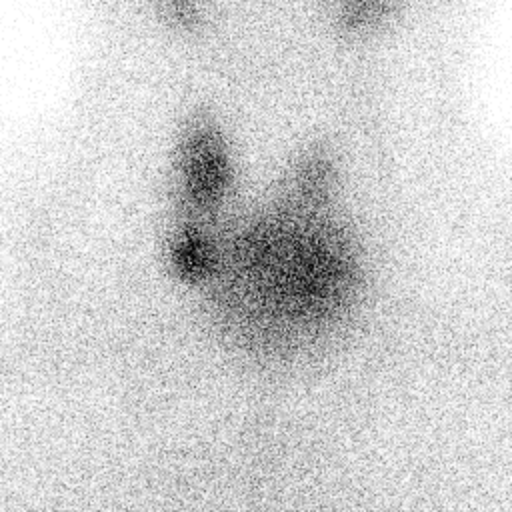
Anterior.
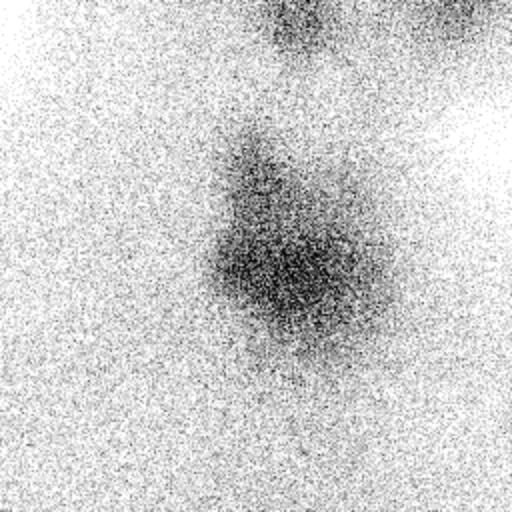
RAO.
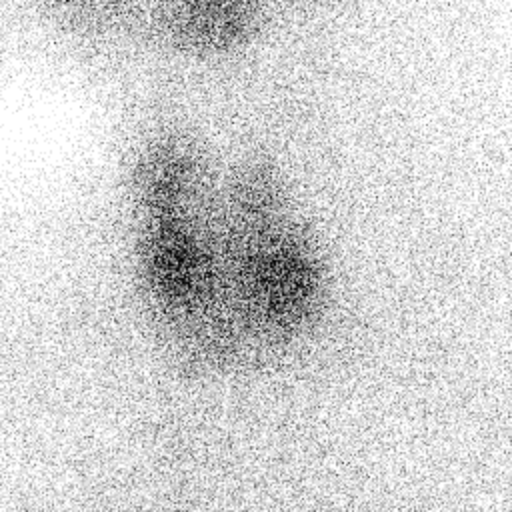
LAO.
Thyroid scan on a gamma camera (technetium-99m pertechnetate).
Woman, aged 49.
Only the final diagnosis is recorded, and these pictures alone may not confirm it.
Reported diagnosis: multinodular goiter.